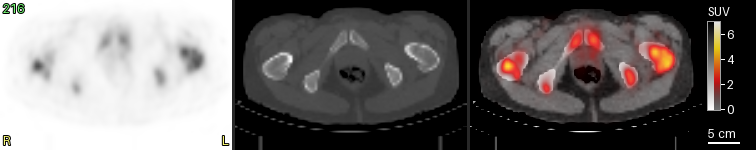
PET/CT with FDG, axial slices, top to bottom.
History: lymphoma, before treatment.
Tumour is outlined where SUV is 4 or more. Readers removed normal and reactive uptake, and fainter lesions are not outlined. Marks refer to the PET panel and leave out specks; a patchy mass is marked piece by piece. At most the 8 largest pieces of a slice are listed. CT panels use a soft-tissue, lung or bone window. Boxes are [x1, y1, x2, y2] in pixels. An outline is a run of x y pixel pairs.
Slice 216, pelvis:
- In bone, on the right, box [35, 63, 42, 70], SUVmax 4.8
- In bone, on the left, box [182, 50, 187, 55], SUVmax 4.5
- In bone, on the left, box [192, 55, 202, 68], SUVmax 4.6
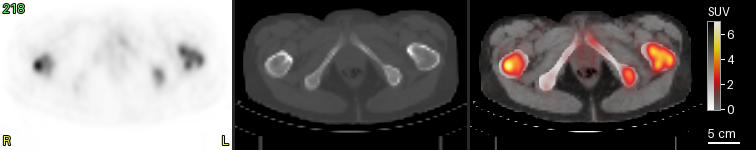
Slice 218, pelvis:
- In bone, on the right, box [35, 60, 42, 70], SUVmax 6.4
- In bone, on the left, outline 182 47 180 52 182 55 189 59 188 69 194 60 203 63 203 62 199 55 189 53, SUVmax 4.9
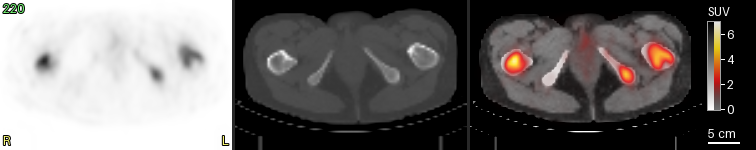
Slice 220, pelvis:
- In bone, on the right, box [38, 55, 50, 68], SUVmax 6.1
- In bone, on the left, box [185, 53, 200, 63], SUVmax 4.3
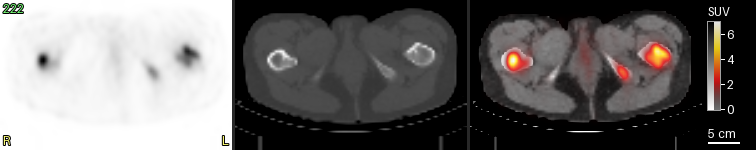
Slice 222, thighs:
- In bone, on the right, box [40, 55, 47, 68], SUVmax 7.1
- In bone, on the left, box [185, 48, 197, 63], SUVmax 6.1
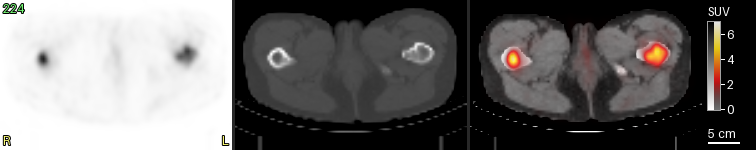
Slice 224, thighs:
- In bone, on the right, box [40, 55, 47, 65], SUVmax 6.3
- In bone, on the left, box [177, 48, 192, 60], SUVmax 5.3
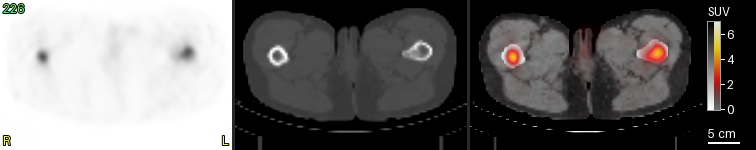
Slice 226, thighs:
- In bone, on the right, box [40, 55, 45, 60], SUVmax 4.8
- In bone, on the left, box [185, 50, 192, 55], SUVmax 4.6
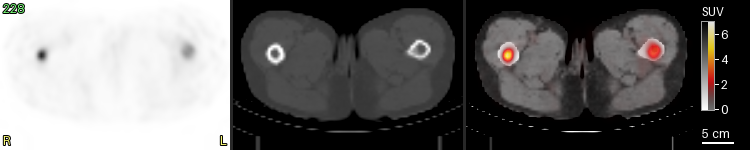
Slice 228, thighs: tumour in bone, on the right, box [38, 53, 45, 58], SUVmax 5.9.
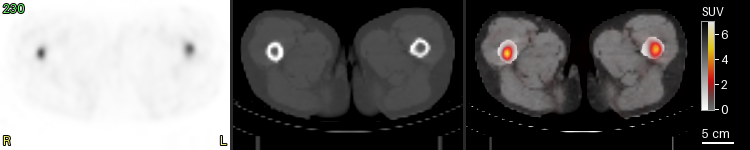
Slice 230, thighs: tumour in bone, on the right, box [40, 50, 43, 55], SUVmax 5.1.
On these slices: tumour from the pelvis to the thighs, in bone, on both sides, SUVmax 7.1.
Histology: diffuse large B-cell lymphoma.